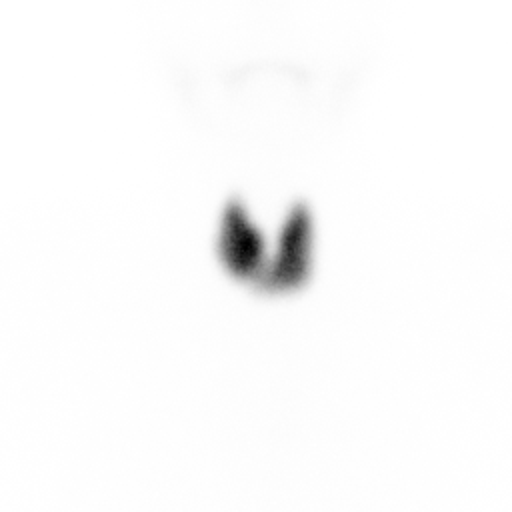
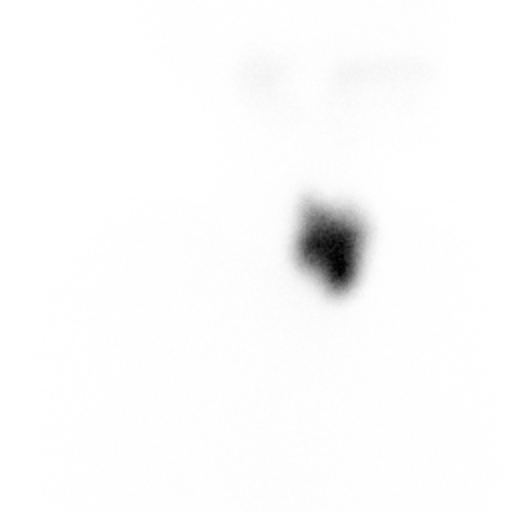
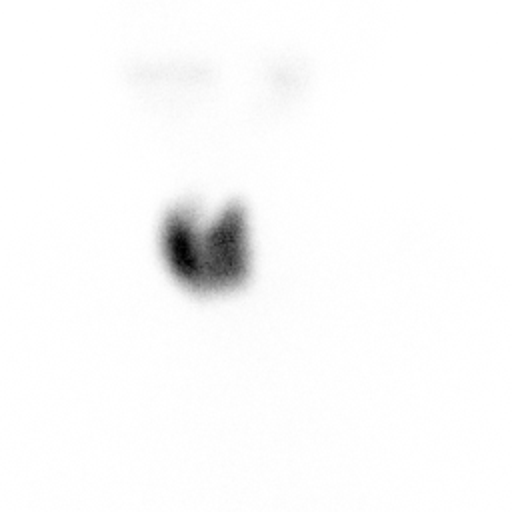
Planar thyroid scintigraphy, 99mTc-pertechnetate.
Anterior, right anterior oblique and left anterior oblique views.
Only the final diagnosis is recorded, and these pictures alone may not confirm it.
Final read: multinodular goiter.